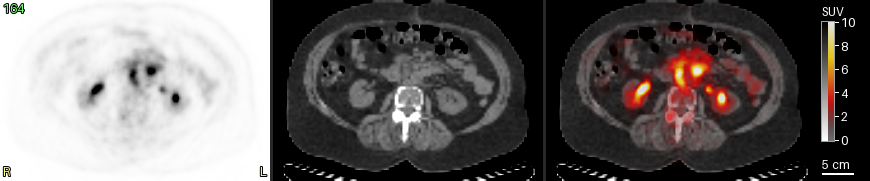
Axial 18F-FDG PET/CT slices; each shows PET in inverted grey, CT and fused PET/CT.
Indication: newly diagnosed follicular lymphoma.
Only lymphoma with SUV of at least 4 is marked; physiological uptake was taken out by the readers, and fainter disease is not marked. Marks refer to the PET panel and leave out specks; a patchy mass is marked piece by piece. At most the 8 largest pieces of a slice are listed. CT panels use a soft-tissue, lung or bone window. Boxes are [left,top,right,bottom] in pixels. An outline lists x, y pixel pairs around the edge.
Slice 164, abdomen:
- Near the midline, outline [136, 59, 128, 61, 125, 67, 130, 84, 137, 89, 140, 86, 138, 65, 143, 63, 143, 62], SUVmax 10.9
- On the left, box [145,61,163,79], SUVmax 12.8
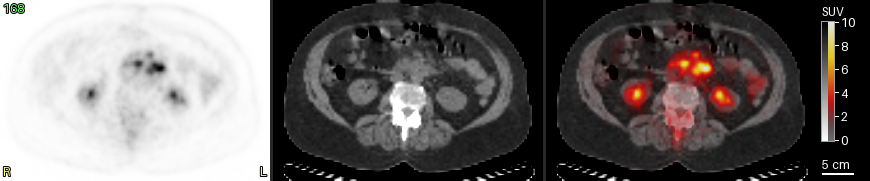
Slice 168, abdomen:
- Near the midline, box [132,59,143,71], SUVmax 8.4
- On the left, box [145,61,166,76], SUVmax 10.7
- On the left, box [148,54,153,59], SUVmax 5.6
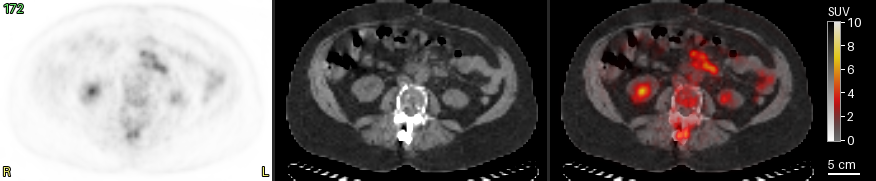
Slice 172, abdomen:
- In bone, near the midline, box [127,130,137,138], SUVmax 5.2
- On the left, box [150,56,165,74], SUVmax 5.6
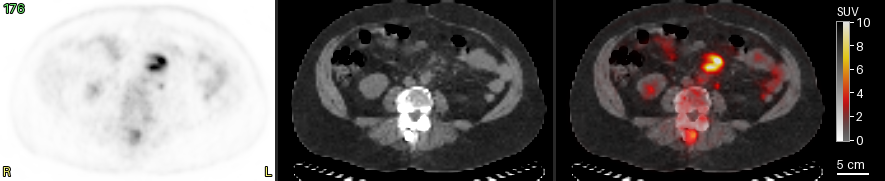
Slice 176, abdomen:
- In bone, near the midline, box [132,130,140,140], SUVmax 5.2
- On the left, box [145,54,168,71], SUVmax 12.8
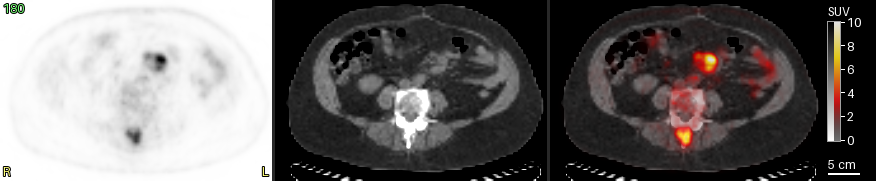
Slice 180, abdomen:
- Near the midline, outline [139, 127, 134, 133, 132, 130, 127, 131, 127, 137, 135, 145, 140, 142, 142, 134], SUVmax 8.1
- On the left, outline [148, 54, 144, 58, 151, 59, 155, 63, 155, 71, 162, 71, 168, 63, 163, 54], SUVmax 10.4
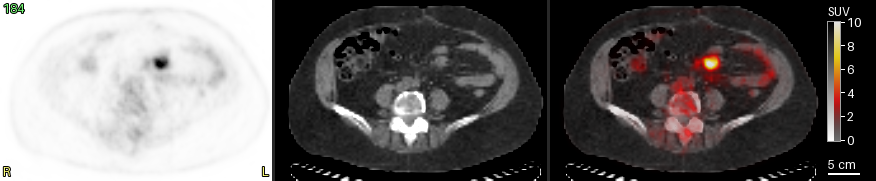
Slice 184, abdomen: tumour on the left, box [153,56,168,69], SUVmax 12.2.
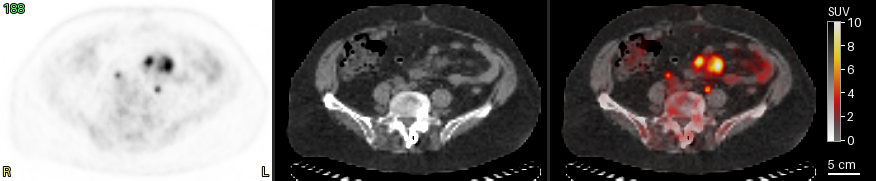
Slice 188, pelvis:
- On the left, box [145,56,155,69], SUVmax 9.9
- On the left, box [158,56,173,74], SUVmax 10.5
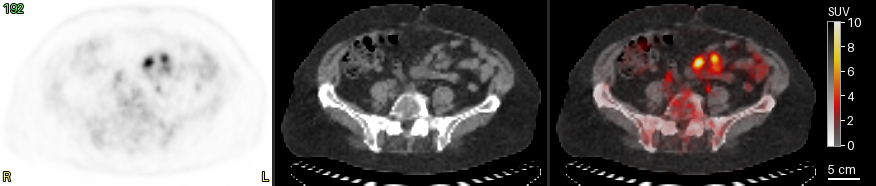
Slice 192, pelvis:
- On the left, box [142,56,155,69], SUVmax 10.7
- On the left, box [160,54,170,71], SUVmax 8.6
These slices show tumour from the abdomen to the pelvis; the highest SUV on them is 12.8.